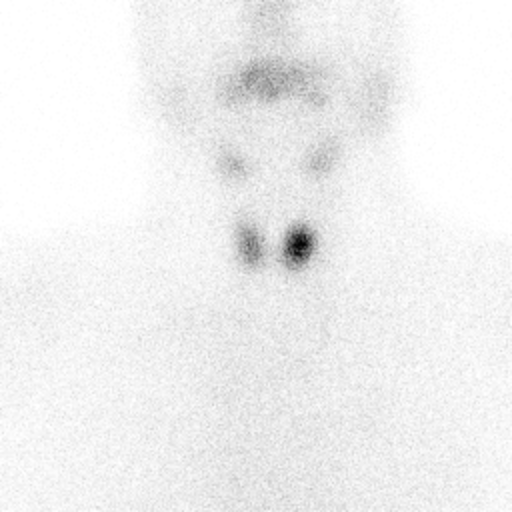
Anterior view.
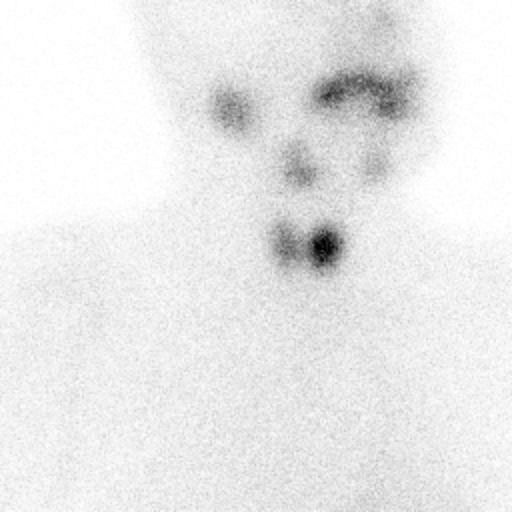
Right anterior oblique view.
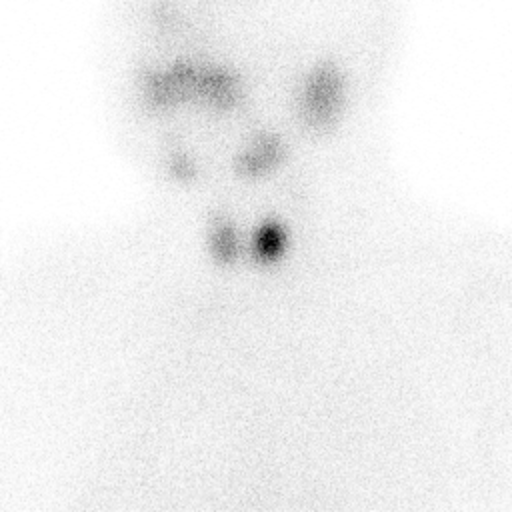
Left anterior oblique view.
Planar thyroid scintigraphy, 99mTc-pertechnetate.
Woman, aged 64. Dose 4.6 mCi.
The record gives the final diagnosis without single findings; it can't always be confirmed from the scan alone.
Reported diagnosis: nodule with increased uptake (hot nodule).